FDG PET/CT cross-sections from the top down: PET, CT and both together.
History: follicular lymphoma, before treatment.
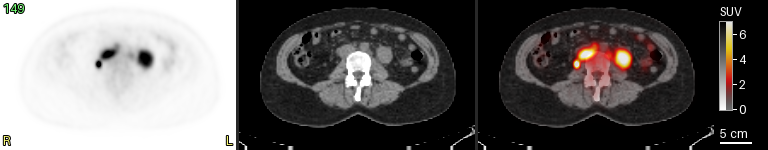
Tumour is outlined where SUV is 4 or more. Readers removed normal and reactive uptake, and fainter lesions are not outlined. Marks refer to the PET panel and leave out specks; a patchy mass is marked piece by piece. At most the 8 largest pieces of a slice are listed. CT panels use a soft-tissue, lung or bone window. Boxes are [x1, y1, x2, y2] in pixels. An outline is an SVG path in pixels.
Slice 149, abdomen: tumour on the right, box [101, 50, 116, 60], SUVmax 9.1; on the left, box [139, 51, 152, 68], SUVmax 8.0.
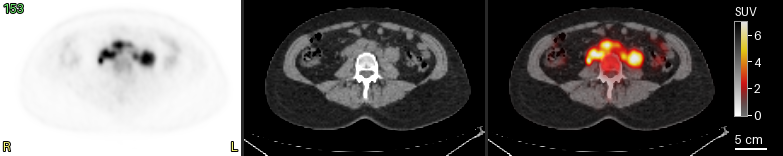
Slice 153, abdomen: tumour on the right, outline M117 41L113 43L114 49L112 51L103 50L101 56L104 58L116 57L125 46V43Z, SUVmax 7.5; on the left, box [133, 51, 154, 65], SUVmax 7.6.
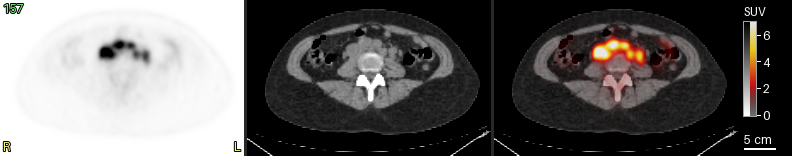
Slice 157, abdomen: tumour mainly on the right, crossing the midline, outline M120 40L115 41L110 46H103L99 50V56L114 58L117 50H122L124 48H127L128 50L136 49L133 43H126Z, SUVmax 8.8; on the left, box [133, 51, 140, 58], SUVmax 5.3; on the left, box [142, 51, 148, 60], SUVmax 5.6.
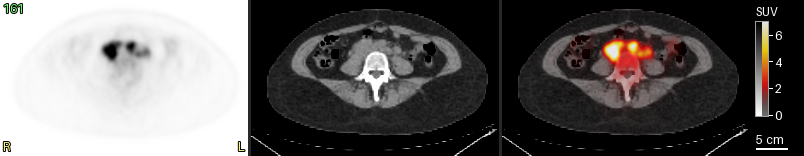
Slice 161, abdomen: tumour on the right, box [103, 41, 121, 60], SUVmax 8.5; near the midline, box [127, 41, 135, 53], SUVmax 7.0.
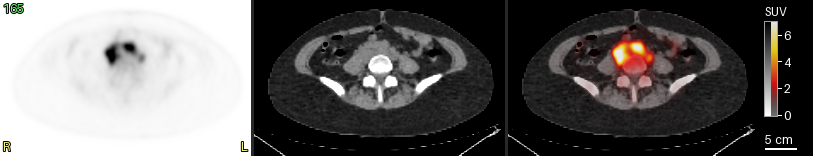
Slice 165, pelvis: tumour on the right, box [106, 45, 120, 65], SUVmax 8.6; near the midline, box [123, 43, 137, 55], SUVmax 7.9.
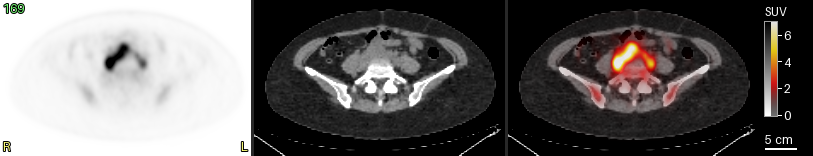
Slice 169, pelvis: tumour on the right, outline M121 43L120 46L106 58L104 63L108 70H113L114 67L126 57L130 51L128 45Z, SUVmax 9.7.
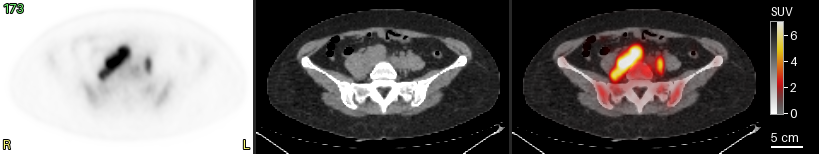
Slice 173, pelvis: tumour on the right, outline M120 46L113 55L106 58L104 69L99 72V77L101 79H105L112 72L123 65L130 56V50L126 46Z, SUVmax 8.4.
These slices show tumour from the abdomen to the pelvis, on both sides; the highest SUV on them is 9.7.